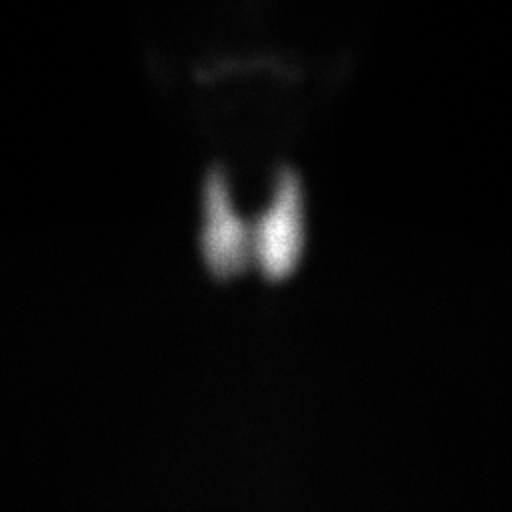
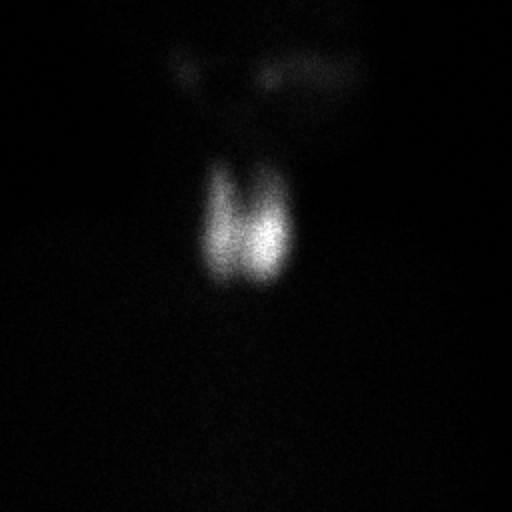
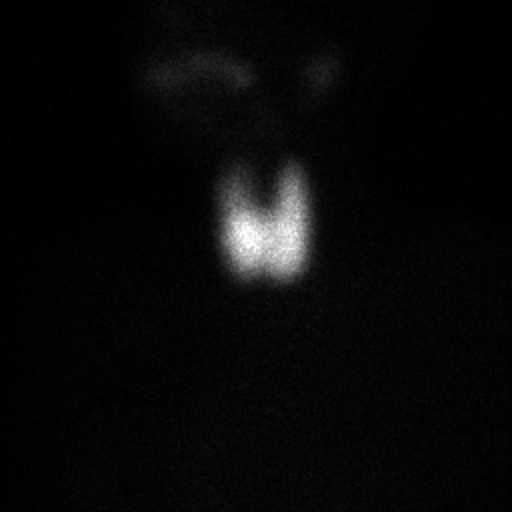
Thyroid scan on a gamma camera (technetium-99m pertechnetate).
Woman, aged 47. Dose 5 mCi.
Anterior, right anterior oblique and left anterior oblique views.
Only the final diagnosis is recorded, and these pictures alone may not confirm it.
Conclusion: diffuse goiter.